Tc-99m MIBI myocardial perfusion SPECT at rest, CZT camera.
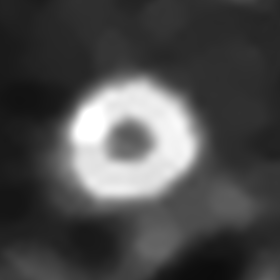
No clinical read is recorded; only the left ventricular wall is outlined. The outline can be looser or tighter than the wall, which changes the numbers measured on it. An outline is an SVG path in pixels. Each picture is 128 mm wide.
On short-axis slices the anterior wall is at the top and the septum on the left; the apex points right on the vertical and up on the horizontal long axis.
Apical short-axis slice.
Wall outline M123 73H143L183 99L195 102L202 126L203 147L191 174L155 204H101L87 193L67 165L71 104L96 84L110 82Z; cavity M130 126L143 132L145 146L140 151L123 148V132Z.
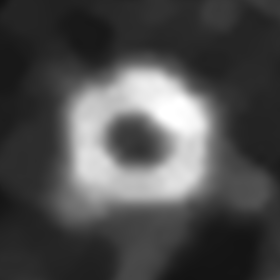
Short axis, mid-ventricle.
Wall outline M125 60H166L181 70L207 105L214 125L204 186L174 208H102L80 189L67 159V106L88 79L104 76Z; cavity M128 122L164 133L152 154L130 156L117 145L116 134Z.
Mean counts as a share of the ventricle's peak: anterior wall 70%, lateral wall 78%, inferior wall 61% and septum 69%.
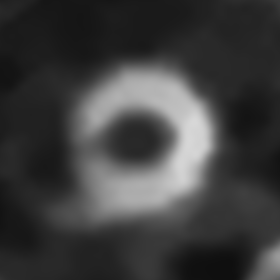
Basal short-axis slice.
Wall outline M123 64H168L185 74L213 110L214 127L222 140L205 189L157 213L138 212L125 204L91 202L80 193L79 174L72 165V108L76 96Z; cavity M123 117L156 118L167 133L166 147L151 160L117 159L105 149L104 137L106 129Z.
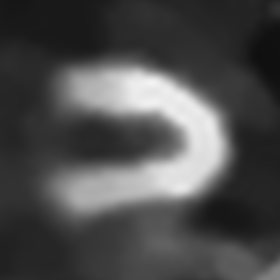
Vertical long axis.
Wall outline M136 59L151 66H164L214 99L229 126L231 160L185 203L88 212L80 206H60L46 199L39 178L63 164L169 153L176 148V133L170 126L146 127L113 122L102 115L81 117L71 111L53 114L50 81L63 68Z.
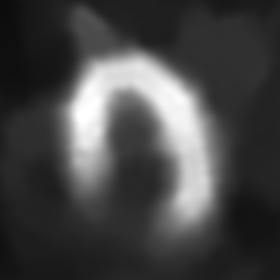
Horizontal long-axis slice.
Wall outline M132 49L160 53L200 84L209 140L220 168L222 206L197 235L175 245L166 244L151 230L156 210L171 186L162 163L163 134L155 115L128 94L121 96V108L112 122L116 151L113 176L97 199L91 205L84 204L73 195L64 176L68 158L62 116L67 107L66 95L75 83L76 67L88 55Z.
Outlined in 3D, the left ventricular wall measures 228 mL.